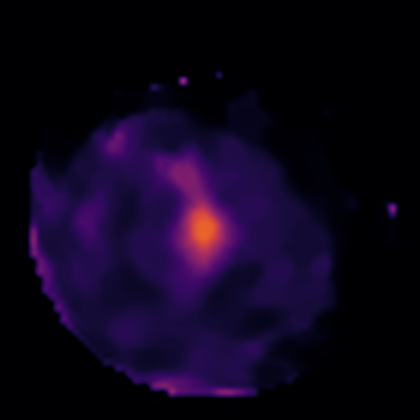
Cardiac SPECT, 99mTc-sestamibi at rest.
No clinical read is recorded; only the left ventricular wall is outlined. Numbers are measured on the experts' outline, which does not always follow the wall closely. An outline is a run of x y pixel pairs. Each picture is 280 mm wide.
The front of the chest is at the top and the patient's left on the right.
Transaxial slice 1 of 7, from the top down, 12 mm apart.
Wall outline 199 200 221 219 221 242 202 261 194 257 186 242 186 213.
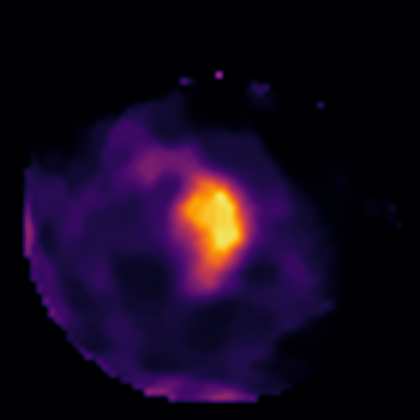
Slice 2.
Wall outline 195 174 212 174 227 182 251 213 251 236 245 248 211 287 192 272 192 249 174 224 174 207 186 194 186 183.
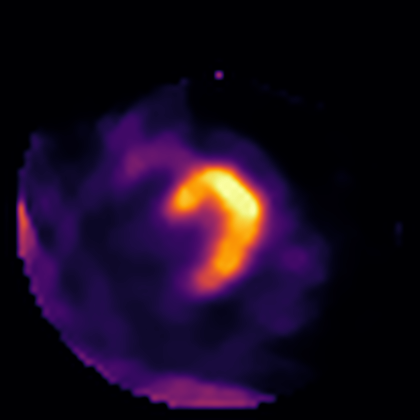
Slice 3.
Wall outline 195 162 224 162 236 168 269 201 269 218 249 263 233 279 206 293 198 291 192 279 210 248 210 225 200 215 177 221 168 212 168 195.
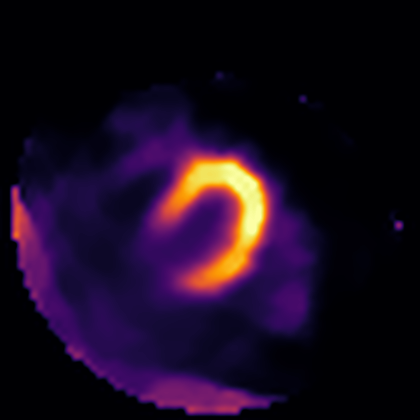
Slice 4.
Wall outline 189 156 236 156 252 172 261 175 269 189 269 230 251 255 251 266 212 293 195 293 182 286 180 279 197 268 228 236 226 198 213 191 198 199 176 221 160 221 156 217 180 165.
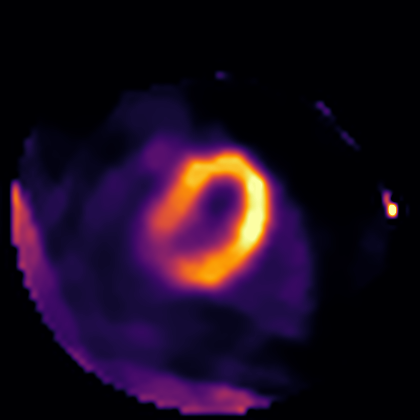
Slice 5.
Wall outline 219 150 236 150 267 180 275 218 255 257 233 279 218 287 183 287 170 275 164 259 177 252 200 252 215 244 228 230 240 206 240 189 230 179 216 181 197 201 195 215 164 245 150 236 150 213 168 194 168 184 179 177 180 165 186 158 212 156.
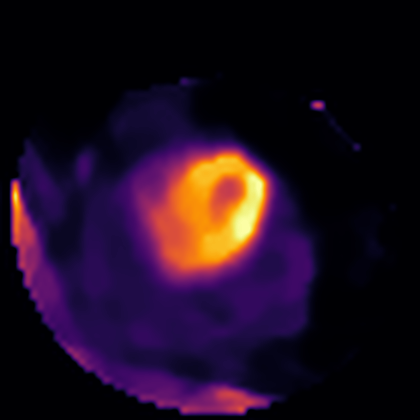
Slice 6.
Wall outline 207 150 236 150 257 164 269 177 269 212 257 242 236 263 212 275 171 275 156 254 150 219 168 200 182 162.
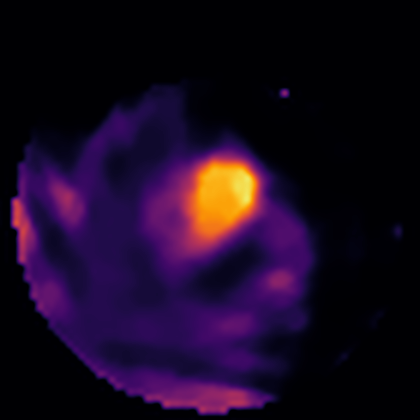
Slice 7.
Wall outline 213 156 236 156 251 164 263 183 263 200 255 215 227 237 206 251 190 251 186 247 186 177.
Outlined in 3D, the left ventricular wall measures 272 mL.